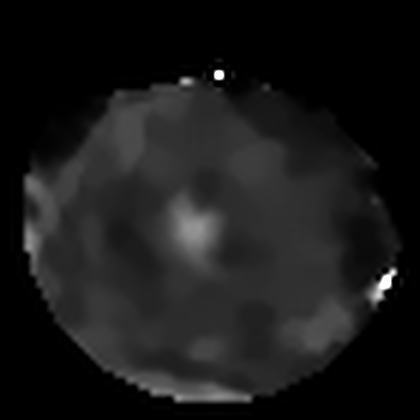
Myocardial perfusion SPECT with Tc-99m sestamibi at rest.
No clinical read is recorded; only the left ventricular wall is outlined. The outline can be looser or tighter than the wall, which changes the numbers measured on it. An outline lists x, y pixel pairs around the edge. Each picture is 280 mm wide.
The front of the chest is at the top and the patient's left on the right.
Transaxial slice 1 of 7, from the top down, 12 mm apart.
Wall outline [184, 216, 208, 218, 209, 236, 200, 245, 189, 245, 180, 236, 180, 220].
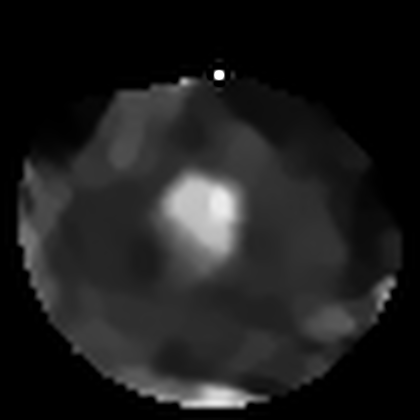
Slice 2.
Wall outline [189, 174, 224, 180, 239, 195, 233, 248, 224, 257, 207, 257, 192, 249, 162, 212, 162, 201, 170, 186].
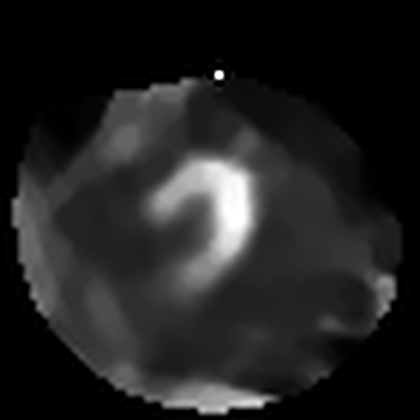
Slice 3.
Wall outline [195, 156, 230, 156, 249, 169, 257, 183, 257, 224, 245, 248, 206, 281, 188, 280, 186, 267, 210, 242, 208, 204, 200, 197, 189, 197, 170, 215, 159, 215, 150, 206, 152, 198].
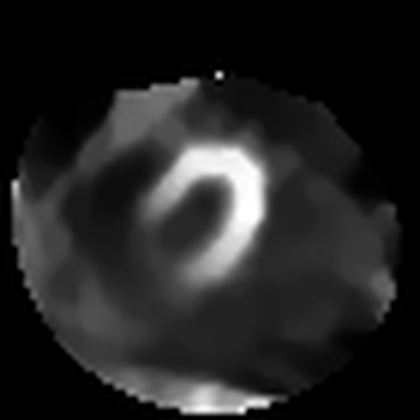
Slice 4.
Wall outline [213, 144, 245, 146, 261, 162, 269, 182, 263, 189, 263, 218, 251, 237, 249, 251, 218, 281, 195, 281, 186, 267, 222, 230, 222, 219, 228, 212, 228, 189, 218, 179, 201, 179, 188, 186, 179, 201, 164, 209, 152, 208, 150, 195, 180, 152, 206, 150].
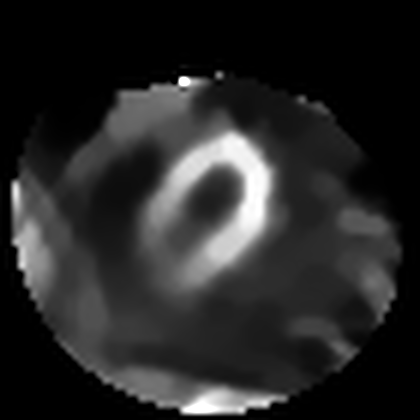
Slice 5.
Wall outline [219, 132, 245, 134, 275, 171, 269, 206, 263, 213, 263, 236, 239, 261, 219, 269, 206, 281, 184, 281, 180, 277, 182, 264, 202, 245, 205, 236, 215, 232, 234, 212, 240, 200, 240, 177, 230, 167, 213, 167, 181, 198, 177, 215, 158, 227, 150, 223, 150, 201, 162, 188, 170, 168, 198, 140, 212, 138].
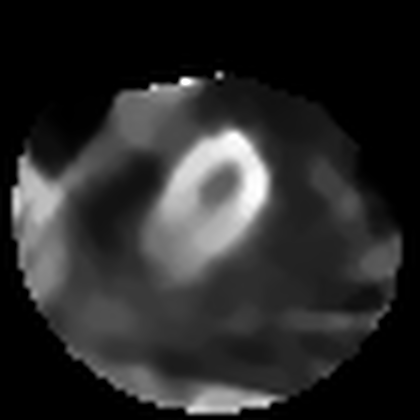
Slice 6.
Wall outline [219, 132, 242, 132, 255, 144, 269, 171, 269, 200, 249, 233, 233, 249, 213, 257, 194, 275, 178, 275, 150, 242, 150, 231, 156, 224, 156, 201, 176, 162, 198, 140, 212, 138]; cavity [225, 168, 233, 172, 233, 188, 218, 203, 206, 202, 204, 189].
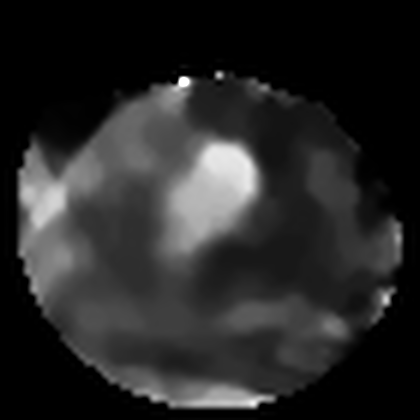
Slice 7.
Wall outline [207, 138, 244, 146, 257, 165, 257, 194, 227, 231, 213, 233, 188, 251, 172, 251, 168, 247, 168, 190, 184, 179, 192, 164, 192, 153].
Volume of the experts' 3D outline of the wall: 255 mL.